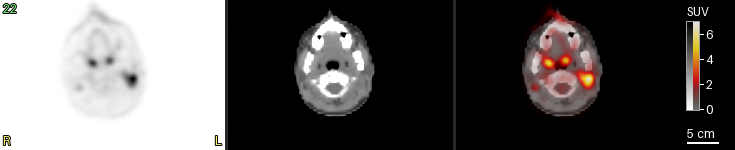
Axial 18F-FDG PET/CT slices; each shows PET in inverted grey, CT and fused PET/CT.
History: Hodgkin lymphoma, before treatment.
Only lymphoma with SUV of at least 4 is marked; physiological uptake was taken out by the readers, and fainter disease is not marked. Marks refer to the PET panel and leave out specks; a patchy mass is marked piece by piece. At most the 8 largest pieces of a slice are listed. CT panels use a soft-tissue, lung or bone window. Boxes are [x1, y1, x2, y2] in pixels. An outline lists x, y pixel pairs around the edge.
{"slice": 22, "level": "neck", "tumour": [{"place": "on the left", "box": [127, 75, 138, 85], "suv_max": 7.1}]}
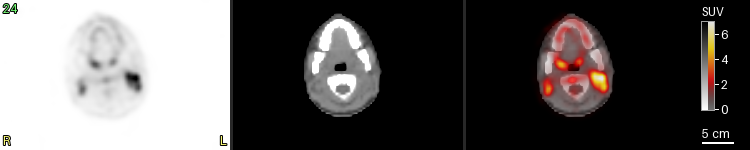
{"slice": 24, "level": "neck", "tumour": [{"place": "on the right", "box": [80, 87, 85, 92], "suv_max": 4.2}, {"place": "on the left", "box": [125, 72, 140, 90], "suv_max": 7.6}]}
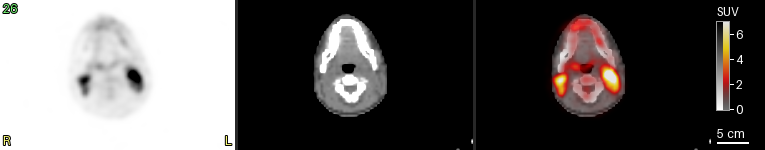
{"slice": 26, "level": "neck", "tumour": [{"place": "on the right", "box": [80, 75, 90, 93], "suv_max": 7.4}, {"place": "on the left", "box": [127, 67, 143, 90], "suv_max": 10.5}]}
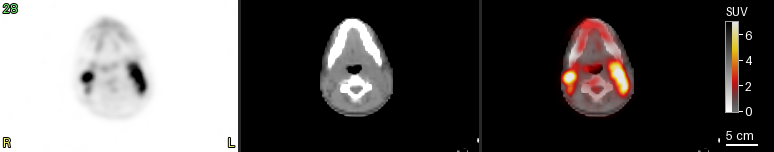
{"slice": 28, "level": "neck", "tumour": [{"place": "on the right", "box": [83, 72, 95, 85], "suv_max": 9.6}, {"place": "on the left", "outline": [131, 62, 128, 65, 130, 76, 138, 86, 138, 92, 142, 95, 145, 92, 143, 71, 137, 62], "suv_max": 9.8}]}
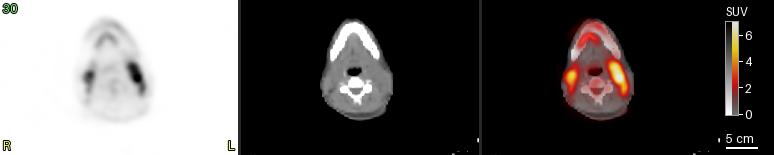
{"slice": 30, "level": "neck", "tumour": [{"place": "on the right", "box": [85, 72, 93, 83], "suv_max": 5.6}, {"place": "on the left", "outline": [129, 62, 130, 77, 134, 83, 140, 86, 140, 92, 143, 92, 145, 86, 143, 76, 138, 66, 134, 62], "suv_max": 8.6}]}
On these slices: tumour at the level of the neck, on both sides, SUVmax 10.5.